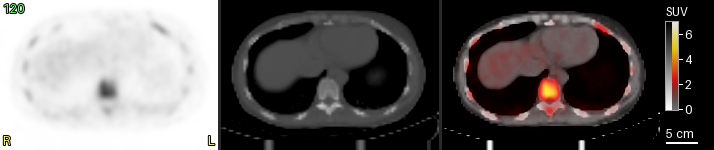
FDG PET/CT cross-sections from the top down: PET, CT and both together.
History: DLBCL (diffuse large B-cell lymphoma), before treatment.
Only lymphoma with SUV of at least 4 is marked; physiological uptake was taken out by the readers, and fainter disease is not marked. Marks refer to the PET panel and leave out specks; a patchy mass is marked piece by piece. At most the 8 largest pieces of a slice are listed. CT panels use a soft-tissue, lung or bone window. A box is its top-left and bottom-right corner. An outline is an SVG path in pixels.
Slice 120, diaphragm: tumour in bone, near the midline, box (100, 85), (113, 97), SUVmax 5.2.
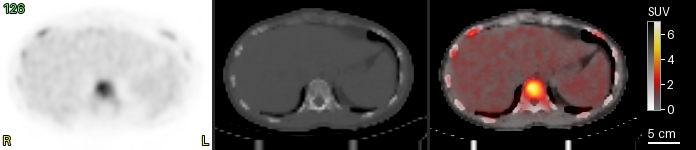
Slice 126, abdomen: tumour in bone, near the midline, box (97, 82), (110, 95), SUVmax 6.0.
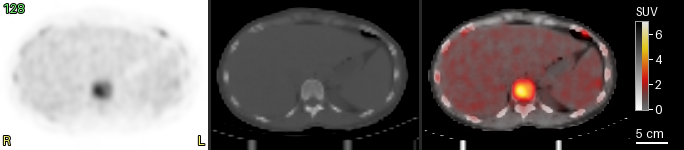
Slice 128, abdomen: tumour in bone, near the midline, box (93, 85), (105, 97), SUVmax 5.9.
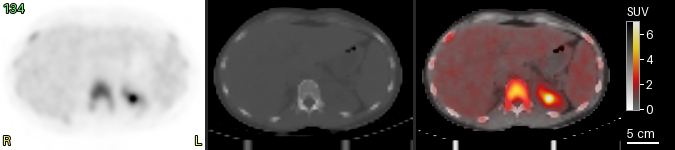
Slice 134, abdomen: tumour in bone, near the midline, box (92, 85), (108, 97), SUVmax 4.8.
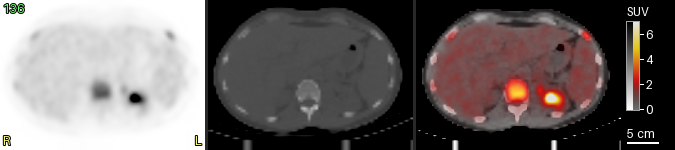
Slice 136, abdomen: tumour in bone, near the midline, box (95, 87), (108, 97), SUVmax 4.8.
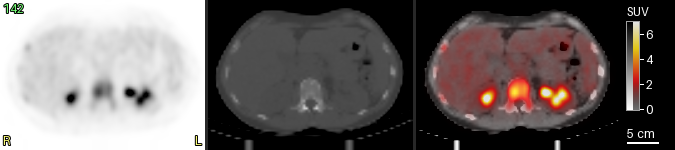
Slice 142, abdomen: tumour in bone, near the midline, box (95, 87), (103, 97), SUVmax 5.1.
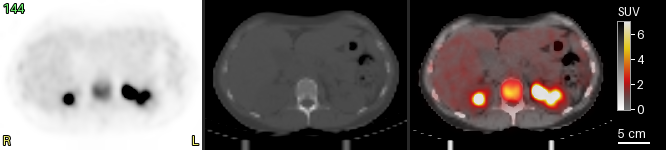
Slice 144, abdomen: tumour in bone, near the midline, box (95, 87), (107, 97), SUVmax 4.9.
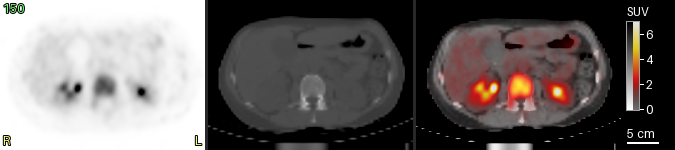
Slice 150, abdomen: tumour in bone, near the midline, box (95, 78), (113, 93), SUVmax 5.0.
These slices show tumour from the diaphragm to the abdomen, in bone, near the midline; the highest SUV on them is 6.0.